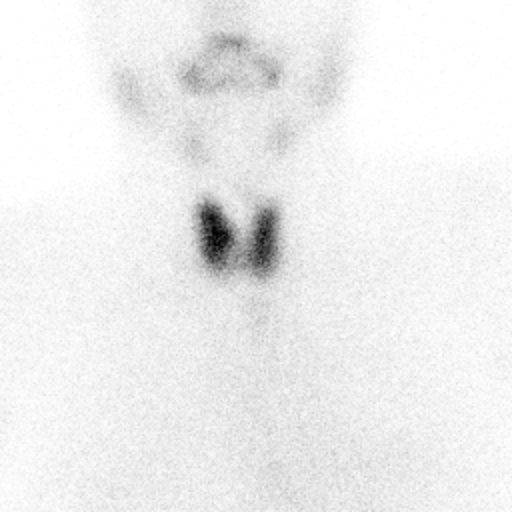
Anterior.
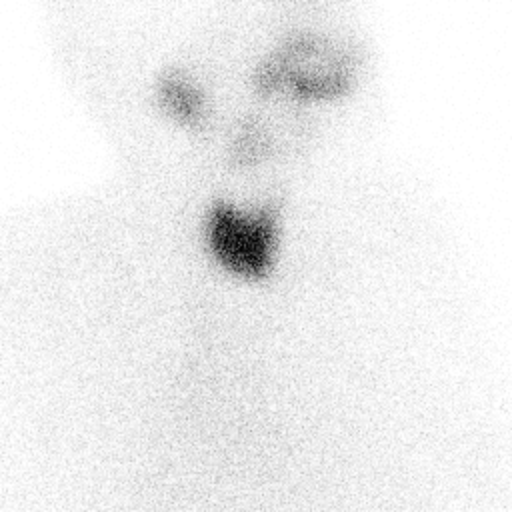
RAO.
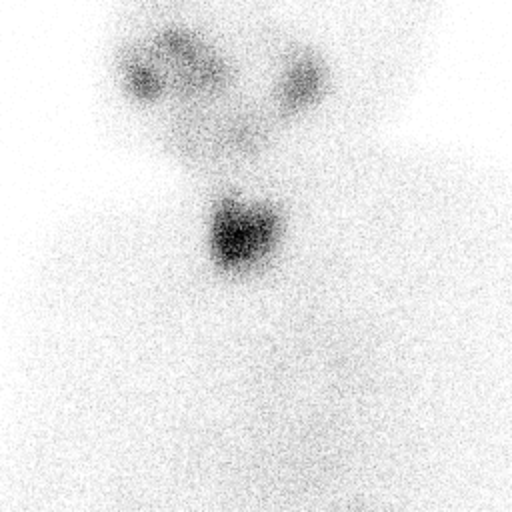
LAO.
Thyroid scan on a gamma camera (technetium-99m pertechnetate).
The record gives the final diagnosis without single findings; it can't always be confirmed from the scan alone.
The study was read as follows: diffuse goiter.